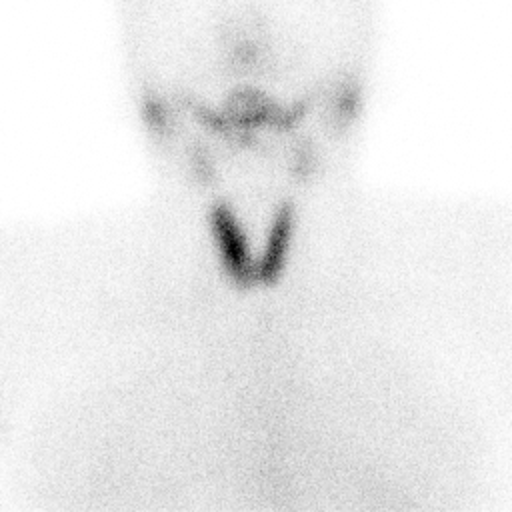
Anterior projection.
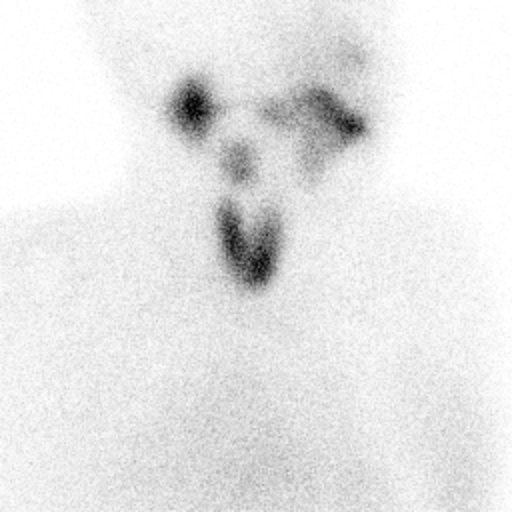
Right anterior oblique (RAO) projection.
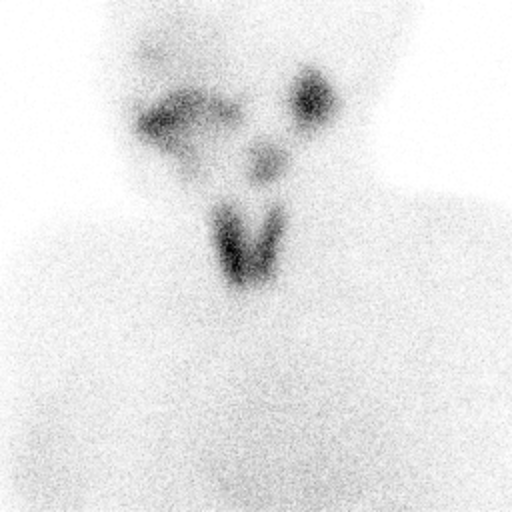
Left anterior oblique (LAO) projection.
Planar thyroid scintigraphy, 99mTc-pertechnetate.
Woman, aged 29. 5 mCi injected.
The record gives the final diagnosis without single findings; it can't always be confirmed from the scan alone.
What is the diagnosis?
Normal (preserved) thyroid gland.